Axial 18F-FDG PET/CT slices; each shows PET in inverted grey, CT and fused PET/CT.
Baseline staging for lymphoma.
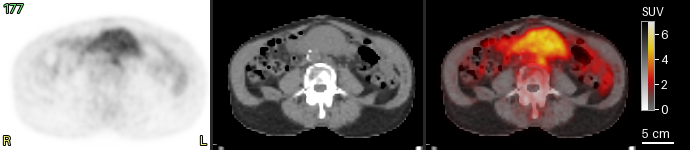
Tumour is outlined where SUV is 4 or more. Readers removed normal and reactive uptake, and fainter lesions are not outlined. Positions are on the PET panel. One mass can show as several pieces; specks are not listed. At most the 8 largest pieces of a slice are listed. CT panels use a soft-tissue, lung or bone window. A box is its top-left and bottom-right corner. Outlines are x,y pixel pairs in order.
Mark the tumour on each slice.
Slice 177, abdomen: tumour mainly on the left, crossing the midline, outline [117,30,115,32,105,32,97,41,94,41,94,48,100,43,108,43,110,44,105,48,107,52,112,52,113,48,117,52,133,50,137,52,139,50,137,41,127,32], SUVmax 5.4; on the left, box (114, 59), (119, 64), SUVmax 4.5.
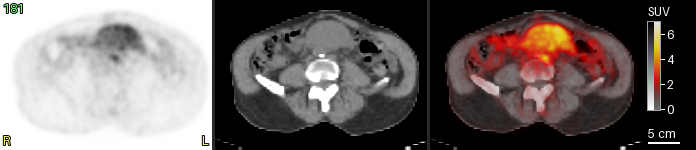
Slice 181, abdomen: tumour near the midline, box (105, 27), (112, 32), SUVmax 4.5; on the left, outline [114,25,112,36,116,40,110,41,110,46,115,46,117,41,119,41,121,45,119,50,125,50,126,46,130,44,133,48,139,47,140,46,135,44,137,43,137,33,131,27], SUVmax 5.6; near the midline, box (112, 55), (119, 61), SUVmax 5.2.
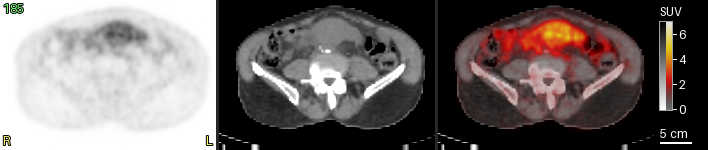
Slice 185, pelvis: tumour on the left, outline [110,25,107,32,108,39,113,39,117,34,121,39,124,37,128,41,132,40,132,28,128,25,121,32,115,32,114,26], SUVmax 5.1; on the left, box (116, 23), (121, 27), SUVmax 4.3; on the left, box (136, 34), (141, 39), SUVmax 4.5.
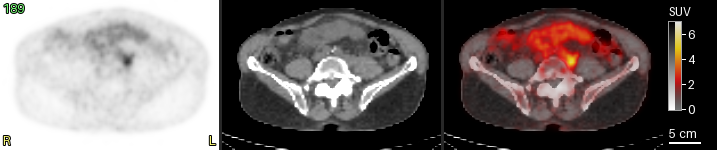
Slice 189, pelvis: tumour on the left, box (123, 57), (130, 66), SUVmax 5.6.
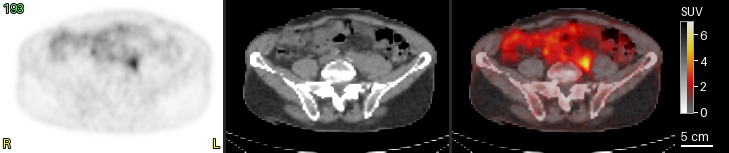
Slice 193, pelvis: tumour on the left, box (128, 57), (137, 69), SUVmax 5.7.
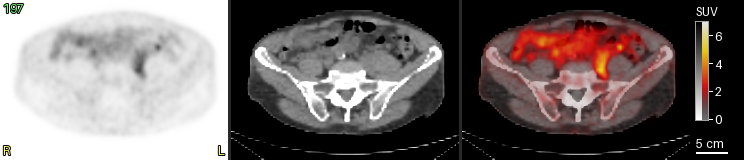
Slice 197, pelvis: tumour on the right, box (78, 41), (82, 45), SUVmax 4.1; on the left, box (135, 55), (144, 73), SUVmax 5.1.
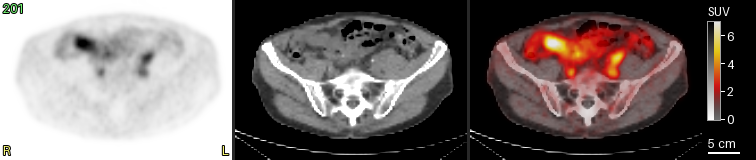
Slice 201, pelvis: tumour on the right, box (75, 37), (98, 55), SUVmax 7.8; on the right, box (105, 51), (111, 57), SUVmax 5.0; on the left, box (139, 71), (146, 75), SUVmax 4.3; on the left, box (141, 53), (152, 64), SUVmax 5.8.
On these slices: tumour from the abdomen to the pelvis, on both sides, SUVmax 7.8.
Histology: follicular lymphoma.